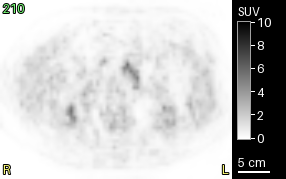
FDG PET cross-sections from the top down.
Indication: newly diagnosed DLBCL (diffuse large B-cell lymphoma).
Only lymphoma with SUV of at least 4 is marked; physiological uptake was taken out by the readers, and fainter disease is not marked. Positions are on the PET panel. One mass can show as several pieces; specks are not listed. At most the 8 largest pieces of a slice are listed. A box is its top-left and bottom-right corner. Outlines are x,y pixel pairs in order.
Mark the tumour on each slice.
Slice 210, abdomen: tumour on the left, box (123, 63), (139, 80), SUVmax 5.6.
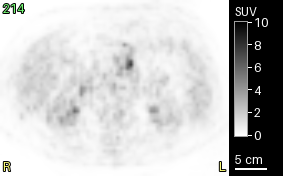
Slice 214, abdomen: tumour on the left, box (126, 60), (133, 70), SUVmax 7.9.
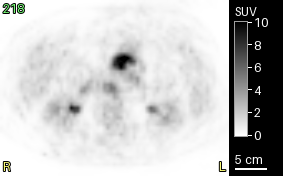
Slice 218, abdomen: tumour near the midline, box (106, 83), (116, 93), SUVmax 5.5; on the left, box (113, 53), (136, 70), SUVmax 12.3.
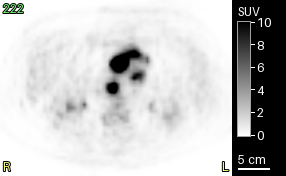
Slice 222, abdomen: tumour mainly on the left, crossing the midline, outline [128,46,109,61,109,72,113,77,106,84,106,92,110,96,119,96,118,76,127,73,133,83,138,80,142,83,146,75,145,70,135,67,131,69,129,65,138,60,148,63,149,57,139,51,138,46], SUVmax 20.8.
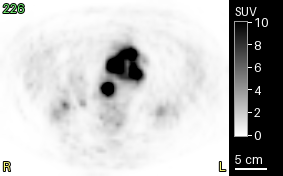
Slice 226, abdomen: tumour mainly on the left, crossing the midline, outline [127,43,106,58,106,78,100,83,100,93,108,100,116,96,115,76,124,83,142,83,146,79,139,64,139,50], SUVmax 32.0.
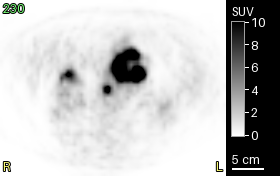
Slice 230, abdomen: tumour on the right, box (60, 70), (76, 83), SUVmax 13.9; mainly on the left, crossing the midline, outline [125,46,117,50,110,60,110,67,106,72,113,78,113,82,103,84,104,96,113,95,114,83,121,86,134,83,139,86,146,79,146,67,140,62,143,54,135,46], SUVmax 22.0.
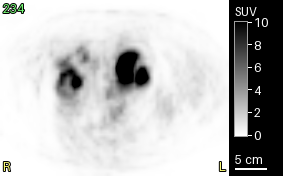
Slice 234, abdomen: tumour on the right, outline [68,57,57,63,60,77,56,81,56,91,64,100,72,100,78,90,83,89,83,77], SUVmax 14.5; on the right, outline [81,46,75,52,83,54,79,63,89,63,89,53,84,53], SUVmax 6.9; near the midline, box (106, 87), (113, 99), SUVmax 4.7; on the left, outline [123,50,113,67,116,92,129,93,149,86,149,67,139,61,142,58,139,50], SUVmax 27.8.
On these slices: tumour at the level of the abdomen, on both sides, SUVmax 32.0.